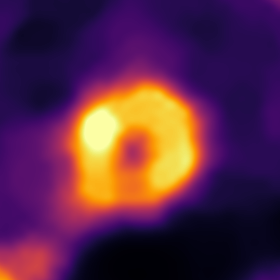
Tc-99m MIBI myocardial perfusion SPECT at rest, CZT camera.
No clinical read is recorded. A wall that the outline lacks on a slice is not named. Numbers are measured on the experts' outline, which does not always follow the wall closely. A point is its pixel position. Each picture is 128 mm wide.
Short axis, apical third.
Anterior wall at (x: 130, y: 101), lateral wall at (x: 178, y: 142), inferior wall at (x: 130, y: 188) and septum at (x: 87, y: 142).
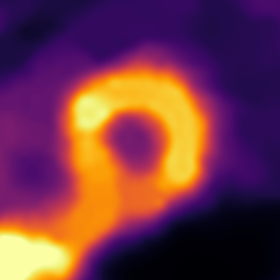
Short axis, mid-ventricle.
Anterior wall at (x: 136, y: 84), lateral wall at (x: 189, y: 135), inferior wall at (x: 136, y: 196) and septum at (x: 82, y: 135).
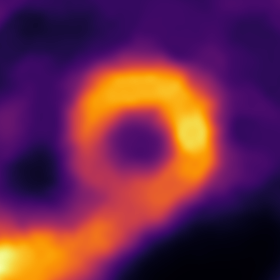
Short axis, basal third.
Anterior wall at (x: 144, y: 83), lateral wall at (x: 195, y: 138), inferior wall at (x: 144, y: 200) and septum at (x: 85, y: 138).
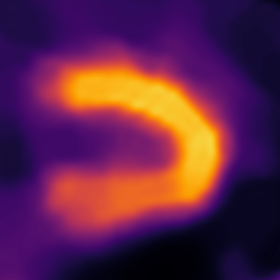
Vertical long-axis slice.
Anterior wall at (x: 133, y: 86), apex at (x: 199, y: 136) and inferior wall at (x: 133, y: 195).
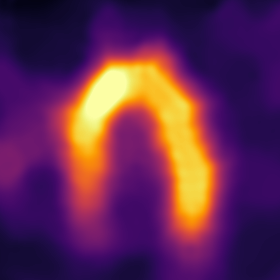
Horizontal long-axis slice.
Apex at (x: 128, y: 80), lateral wall at (x: 189, y: 151) and septum at (x: 83, y: 150).